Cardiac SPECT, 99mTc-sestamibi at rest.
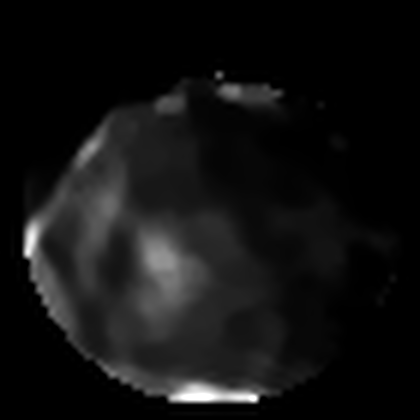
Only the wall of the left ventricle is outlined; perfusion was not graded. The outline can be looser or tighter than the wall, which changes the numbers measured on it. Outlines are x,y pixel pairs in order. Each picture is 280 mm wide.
The front of the chest is at the top and the patient's left on the right.
Transaxial slice 1 of 7, from the top down, 12 mm apart.
Wall outline [142,234,164,234,191,261,185,296,176,305,160,305,156,301,156,285,138,260,138,238].
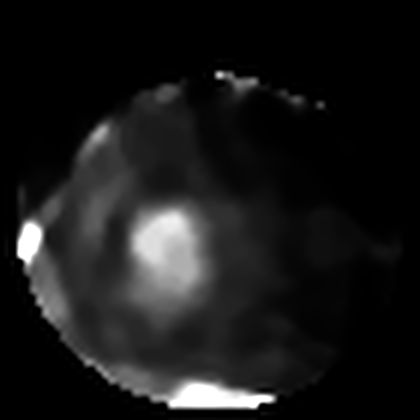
Slice 2.
Wall outline [153,204,188,204,203,219,209,278,195,299,176,311,147,311,132,301,132,261,126,254,126,237,132,230,134,216].
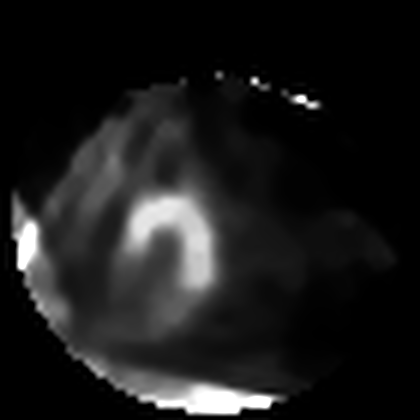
Slice 3.
Wall outline [183,180,201,192,215,219,215,284,197,303,186,308,179,321,171,323,162,314,162,297,174,278,173,242,160,239,140,263,124,263,120,259,120,237,126,230,126,213,144,188,176,186].
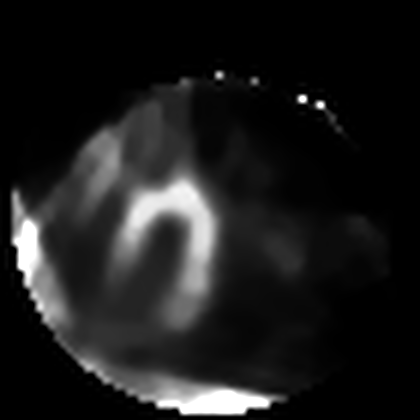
Slice 4.
Wall outline [177,168,188,168,201,180,221,219,209,290,188,323,171,323,162,314,174,290,174,279,180,272,180,249,186,242,186,231,173,217,165,215,151,228,135,262,118,263,114,259,114,231,126,212,127,188,158,186].
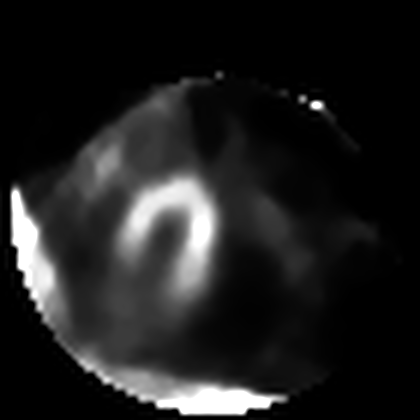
Slice 5.
Wall outline [159,174,201,175,221,207,221,236,215,243,209,284,182,305,171,305,162,296,162,279,180,242,177,222,165,221,151,234,149,248,136,267,123,263,114,254,114,231,126,212,132,189,141,180,152,180].
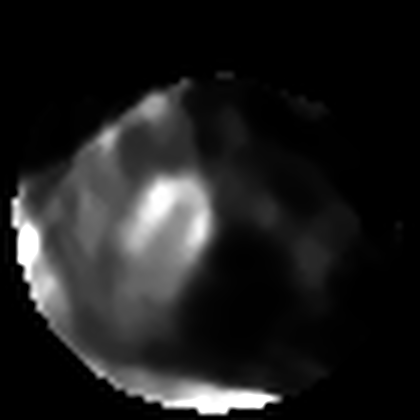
Slice 6.
Wall outline [183,168,194,168,209,183,215,230,189,275,167,297,153,299,145,295,136,299,132,295,132,273,120,260,120,237,126,230,132,195,147,174,176,174].
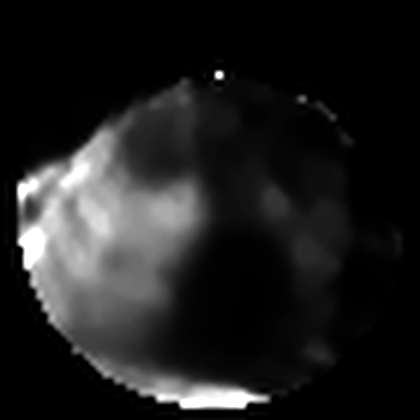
Slice 7.
Wall outline [171,180,196,182,197,224,175,246,161,267,160,279,147,281,138,272,138,190,142,186,164,186].
Volume of the experts' 3D outline of the wall: 266 mL.